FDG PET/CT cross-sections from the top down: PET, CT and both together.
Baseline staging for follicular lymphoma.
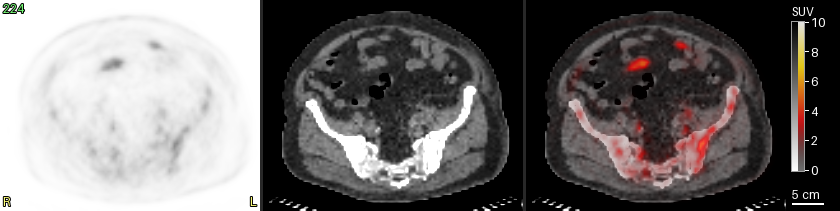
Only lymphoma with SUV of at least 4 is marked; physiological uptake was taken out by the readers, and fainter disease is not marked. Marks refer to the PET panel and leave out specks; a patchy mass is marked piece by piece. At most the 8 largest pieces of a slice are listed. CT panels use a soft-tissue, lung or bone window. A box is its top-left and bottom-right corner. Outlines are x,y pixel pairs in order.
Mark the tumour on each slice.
Slice 224, pelvis: tumour on the right, box (107, 61), (122, 69), SUVmax 4.9.
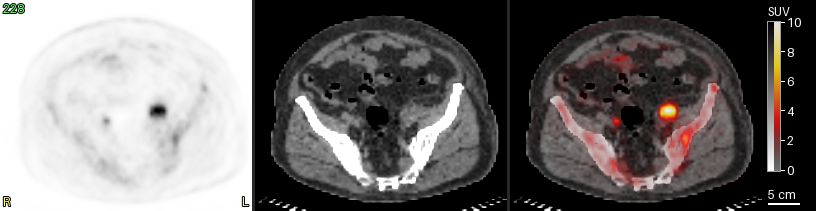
Slice 228, pelvis: tumour on the left, box (150, 104), (165, 119), SUVmax 11.6.
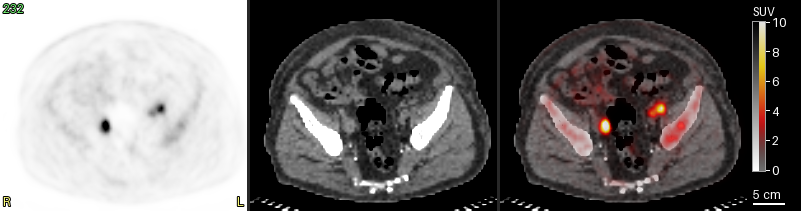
Slice 232, pelvis: tumour on the left, outline [159,104,150,114,153,117,166,111,165,104], SUVmax 10.6.
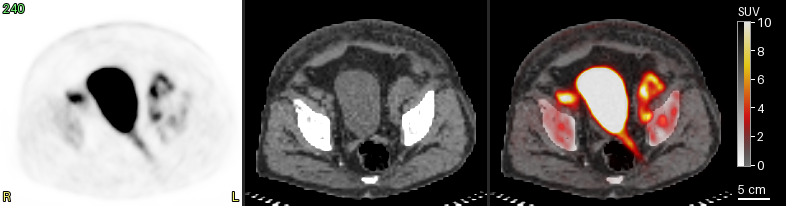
Slice 240, pelvis: tumour on the left, outline [156,74,148,89,148,96,154,102,167,92,173,91,173,84,167,76], SUVmax 11.4; on the left, box (150, 107), (163, 122), SUVmax 8.6; in bone, on the left, box (171, 117), (176, 122), SUVmax 4.3.
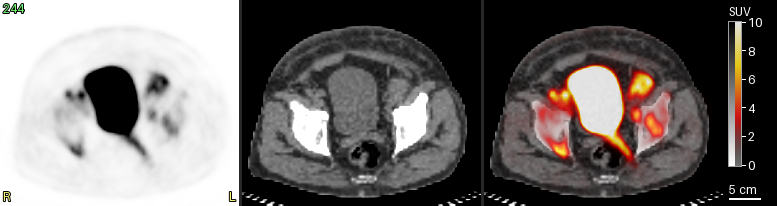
Slice 244, pelvis: tumour in bone, on the right, box (69, 143), (84, 157), SUVmax 7.7; on the left, outline [153,74,145,89,146,98,153,94,159,97,170,86,167,76], SUVmax 10.6; on the left, box (148, 109), (155, 120), SUVmax 6.1; in bone, on the left, outline [167,113,163,117,163,127,169,135,177,135,178,128,173,126], SUVmax 6.2.
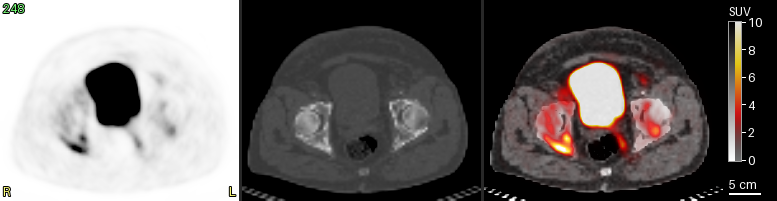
Slice 248, pelvis: tumour in bone, on the right, outline [82,131,78,142,70,142,65,137,60,138,67,148,86,155,89,149,83,131], SUVmax 13.1; in bone, on the left, box (168, 127), (175, 135), SUVmax 5.2.
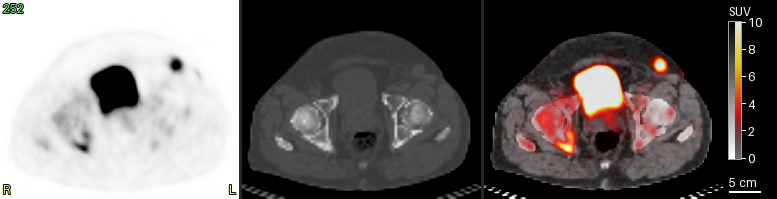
Slice 252, pelvis: tumour in bone, on the right, outline [86,130,82,133,84,141,78,143,74,141,74,148,82,153,89,153,89,133], SUVmax 10.2; in the groin or lower iliac region, on the left, box (170, 59), (183, 71), SUVmax 14.9.
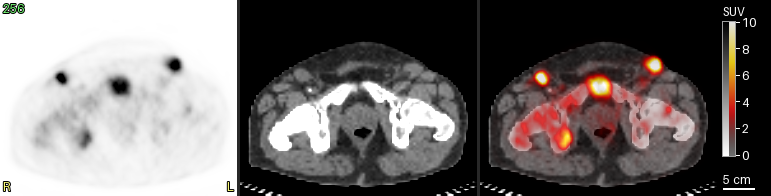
Slice 256, pelvis: tumour in the groin or lower iliac region, on the right, outline [60,70,53,79,63,88,70,77], SUVmax 16.1; in bone, on the right, box (79, 130), (92, 148), SUVmax 8.1; in the groin or lower iliac region, on the left, box (166, 56), (181, 74), SUVmax 14.5.
These slices show tumour at the level of the pelvis, partly in bone and the groin or lower iliac region, on both sides; the highest SUV on them is 16.1.